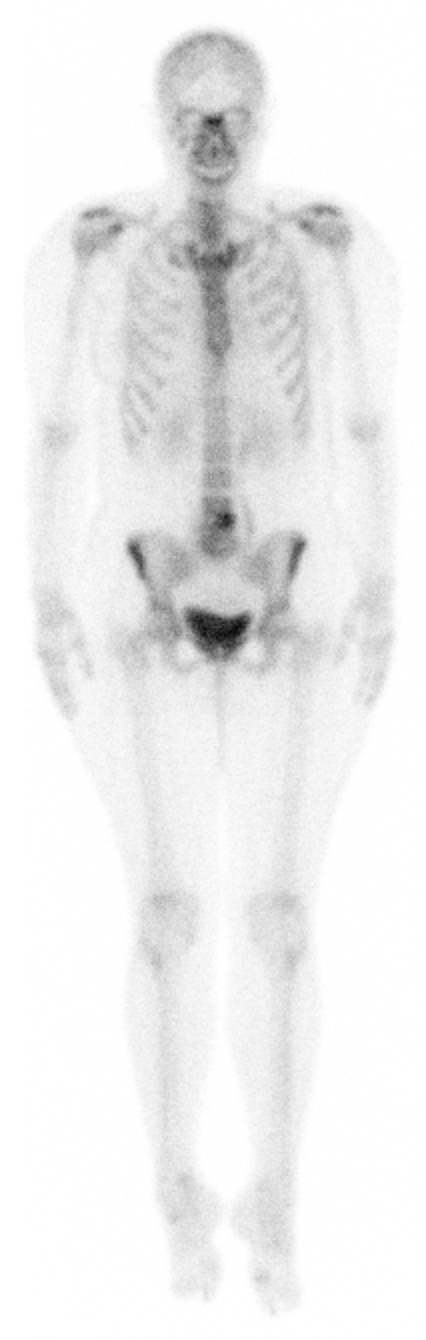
Anterior view.
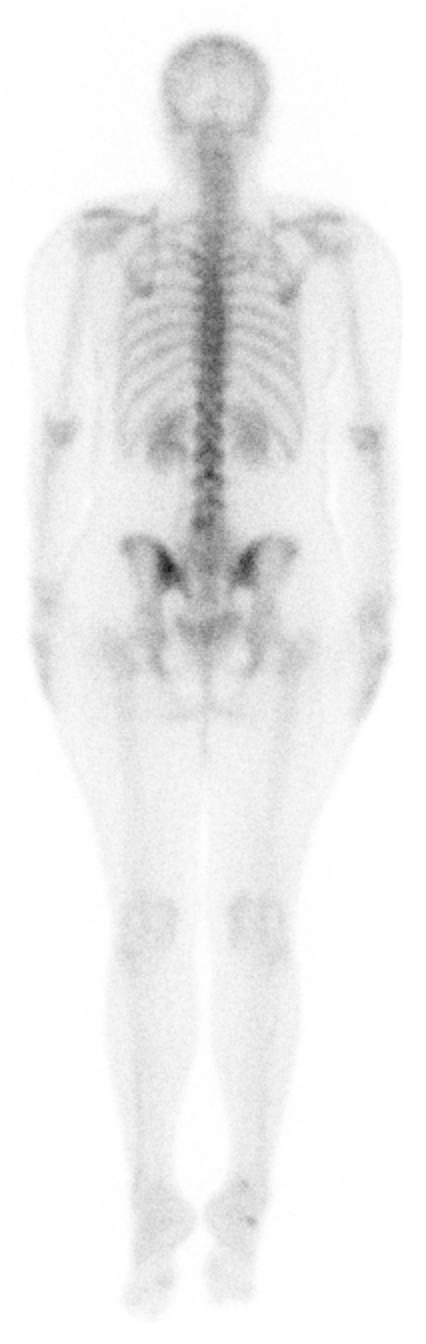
Posterior view.
Whole-body bone scintigraphy with Tc-99m MDP.
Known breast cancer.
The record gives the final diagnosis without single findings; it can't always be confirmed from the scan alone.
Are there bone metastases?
No bone metastases.